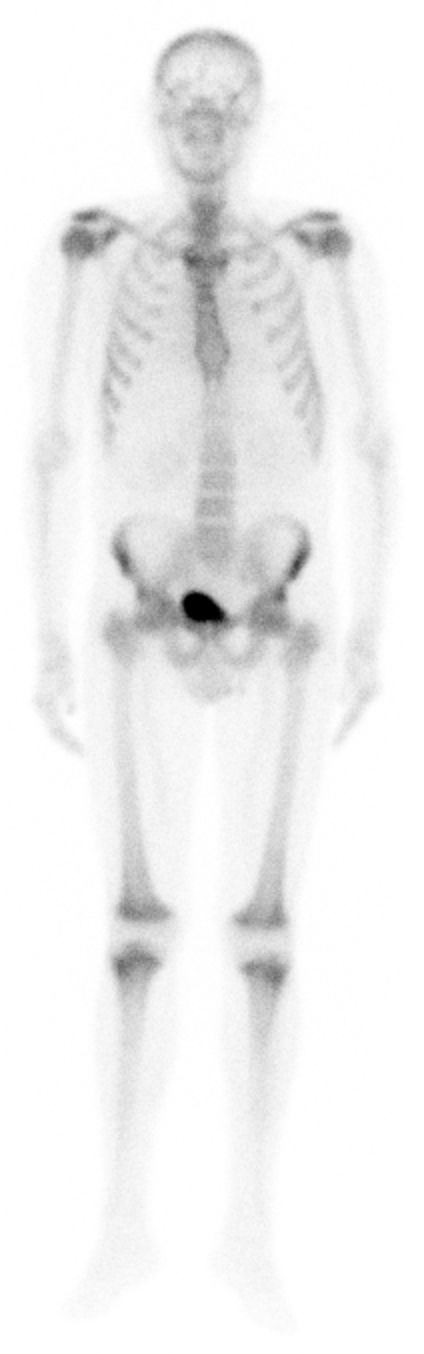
Anterior projection.
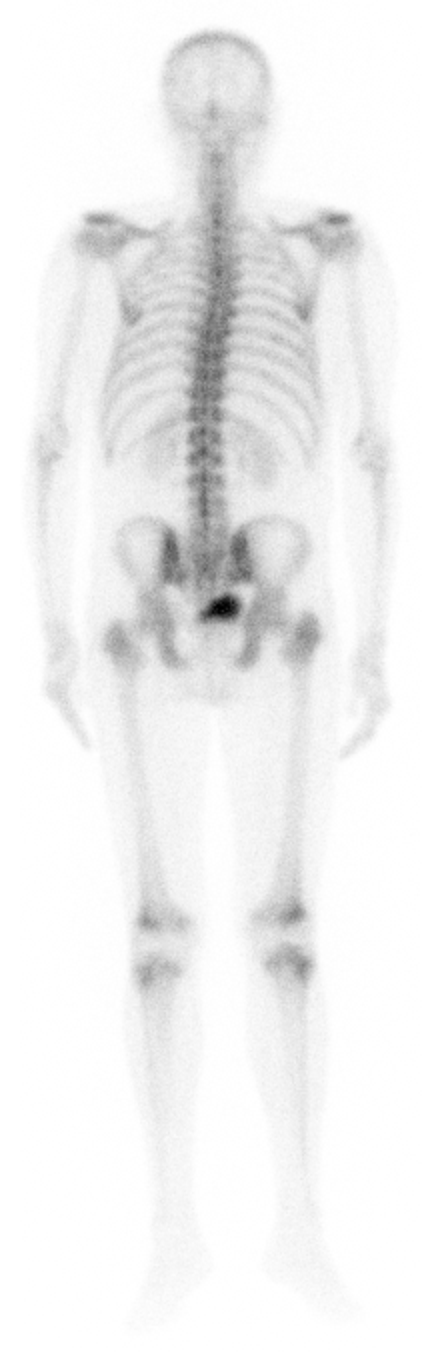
Posterior projection.
Planar whole-body bone scan, 99mTc-MDP.
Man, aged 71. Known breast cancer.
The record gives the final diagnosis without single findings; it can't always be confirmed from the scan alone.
Nuclear physician's diagnosis: no bone metastases.